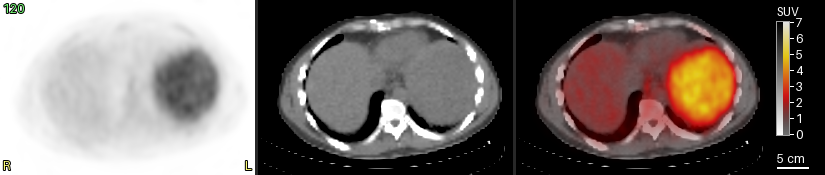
PET/CT with FDG, axial slices, top to bottom.
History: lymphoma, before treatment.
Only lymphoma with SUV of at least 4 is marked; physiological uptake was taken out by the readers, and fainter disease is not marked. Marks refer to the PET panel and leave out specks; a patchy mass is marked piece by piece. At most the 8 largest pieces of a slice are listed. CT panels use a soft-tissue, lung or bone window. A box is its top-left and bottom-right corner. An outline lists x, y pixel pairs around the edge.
Slice 120, abdomen: tumour in the spleen, outline [188, 55, 179, 62, 171, 62, 165, 68, 163, 75, 157, 76, 157, 81, 162, 89, 165, 102, 176, 113, 194, 115, 204, 103, 209, 103, 213, 99, 215, 78, 212, 75, 206, 77, 203, 75, 199, 82, 196, 82, 195, 74, 201, 73, 203, 66, 194, 55], SUVmax 5.1.
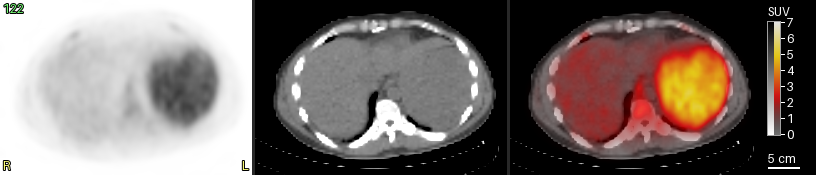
Slice 122, abdomen: tumour in the spleen, outline [188, 58, 182, 61, 181, 65, 175, 65, 171, 72, 168, 67, 161, 72, 155, 68, 155, 76, 152, 78, 152, 97, 155, 102, 165, 107, 165, 112, 171, 118, 179, 118, 186, 123, 194, 120, 201, 110, 207, 110, 215, 94, 215, 86, 210, 81, 215, 76, 212, 68, 208, 67, 201, 75, 199, 75], SUVmax 5.4.
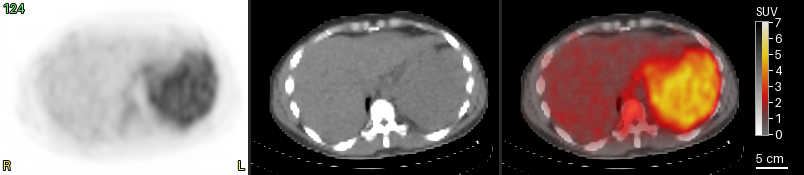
Slice 124, abdomen: tumour in the spleen, outline [203, 60, 203, 66, 197, 72, 194, 72, 190, 65, 183, 63, 179, 70, 163, 78, 159, 92, 150, 91, 150, 102, 163, 115, 176, 120, 181, 125, 192, 123, 197, 115, 207, 113, 213, 99, 210, 80, 213, 77, 213, 66], SUVmax 5.2.
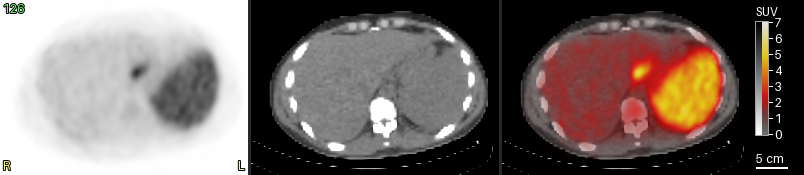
Slice 126, abdomen:
- On the left, box (133, 67), (145, 78), SUVmax 5.7
- In the spleen, outline [199, 57, 193, 60, 193, 68, 184, 75, 182, 75, 179, 70, 172, 77, 169, 77, 160, 88, 160, 94, 153, 98, 153, 105, 166, 120, 182, 123, 187, 127, 203, 117, 203, 111, 207, 110, 213, 102, 215, 68, 209, 57], SUVmax 5.4
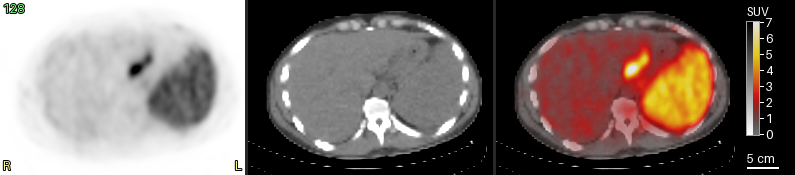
Slice 128, abdomen:
- On the left, outline [146, 55, 143, 60, 134, 62, 130, 66, 131, 78, 139, 75, 153, 61, 152, 55], SUVmax 8.7
- In the spleen, outline [201, 52, 194, 62, 187, 61, 186, 72, 182, 75, 176, 70, 169, 77, 164, 77, 160, 81, 148, 100, 150, 109, 154, 113, 178, 125, 199, 123, 203, 119, 213, 99, 213, 69, 210, 66, 210, 58], SUVmax 5.6
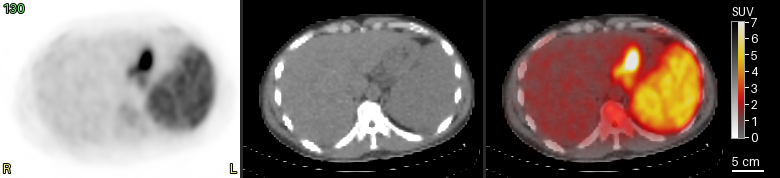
Slice 130, abdomen:
- On the left, outline [145, 48, 140, 53, 137, 64, 130, 68, 130, 75, 136, 75, 141, 83, 145, 82, 145, 74, 150, 72, 153, 66, 153, 51], SUVmax 12.5
- In the spleen, outline [195, 53, 193, 58, 188, 55, 183, 58, 182, 69, 178, 70, 171, 78, 165, 78, 164, 83, 156, 85, 150, 93, 150, 110, 158, 120, 164, 118, 168, 125, 177, 123, 182, 115, 187, 119, 190, 125, 197, 125, 205, 117, 213, 99, 210, 63, 202, 53], SUVmax 5.4
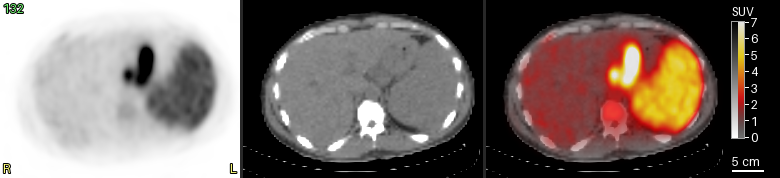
Slice 132, abdomen:
- On the left, outline [141, 45, 137, 51, 137, 64, 133, 68, 125, 68, 122, 76, 126, 83, 136, 85, 138, 88, 147, 88, 155, 70, 155, 53, 149, 45], SUVmax 15.5
- In the spleen, outline [190, 48, 180, 53, 180, 61, 175, 68, 175, 74, 170, 78, 170, 84, 166, 88, 155, 88, 147, 99, 147, 107, 150, 110, 156, 110, 157, 117, 164, 118, 168, 123, 184, 123, 194, 128, 208, 114, 210, 102, 213, 99, 213, 74, 210, 71, 208, 56, 202, 50], SUVmax 5.6
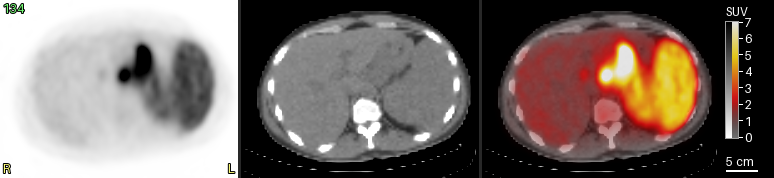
Slice 134, abdomen: tumour mainly on the left, crossing the midline, outline [138, 43, 135, 46, 133, 61, 118, 71, 118, 82, 123, 85, 131, 83, 139, 88, 149, 83, 148, 102, 158, 110, 161, 118, 174, 113, 186, 128, 198, 125, 210, 108, 210, 92, 213, 90, 205, 55, 195, 45, 184, 45, 175, 54, 173, 81, 168, 91, 165, 93, 155, 71, 153, 53, 145, 43], SUVmax 12.3.
These slices show tumour at the level of the abdomen, mostly in the spleen; the highest SUV on them is 15.5.
Tissue diagnosis: diffuse large B-cell lymphoma.